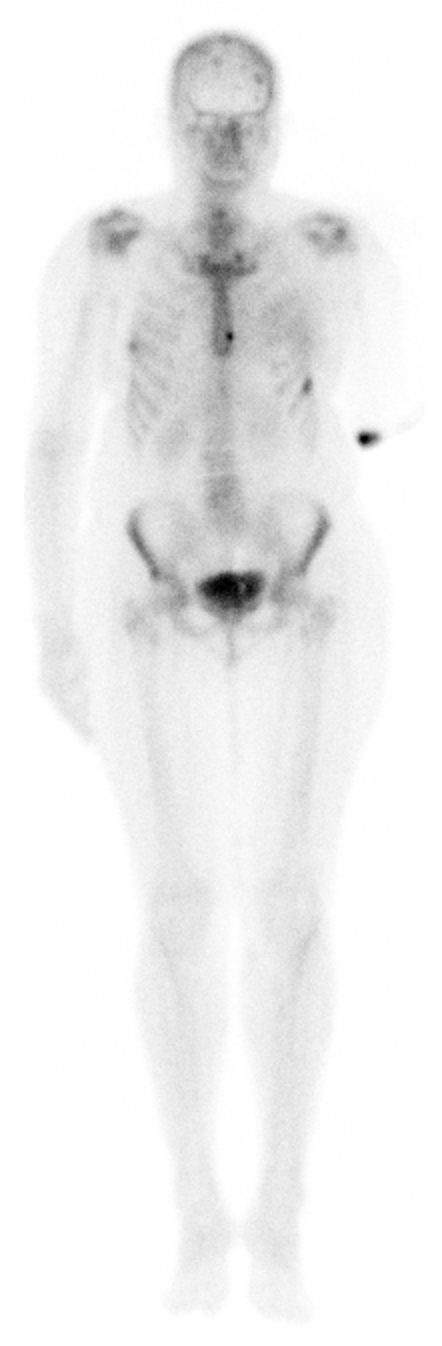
Anterior.
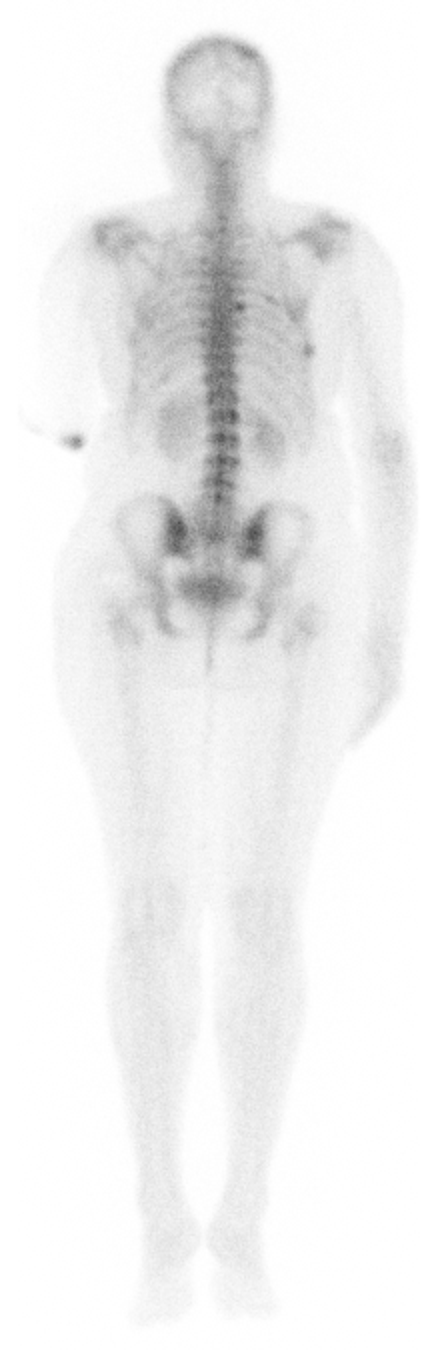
Posterior.
Whole-body bone scintigraphy with Tc-99m MDP.
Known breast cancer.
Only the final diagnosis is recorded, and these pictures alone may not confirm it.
{"views": ["anterior", "posterior"], "diagnosis": "bone metastases"}